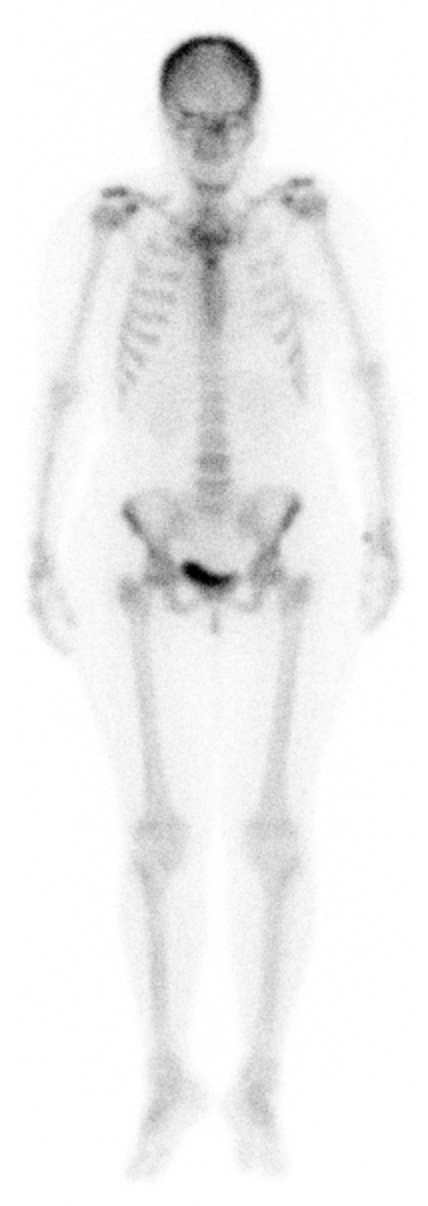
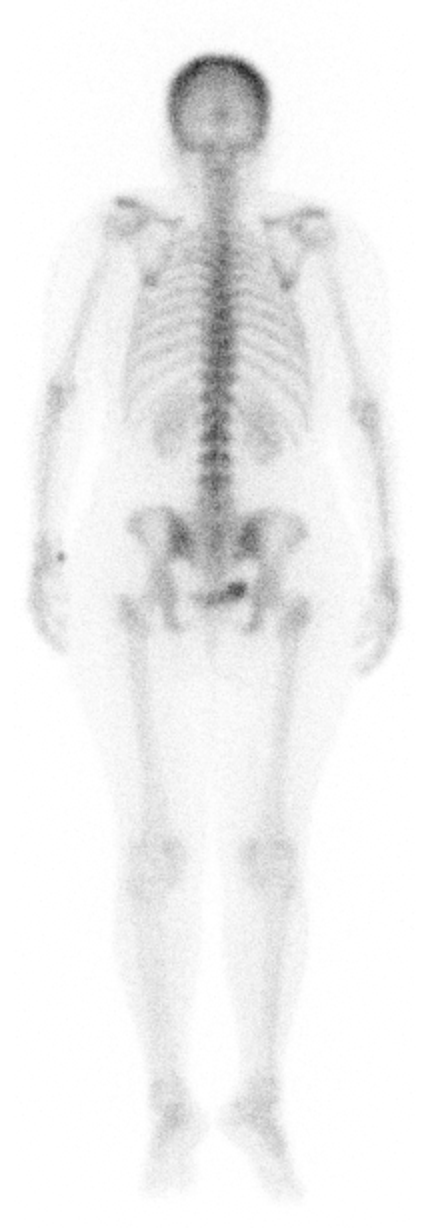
Planar whole-body bone scan, 99mTc-MDP.
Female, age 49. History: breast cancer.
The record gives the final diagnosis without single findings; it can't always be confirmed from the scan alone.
{"views": ["anterior", "posterior"], "diagnosis": "no bone metastases"}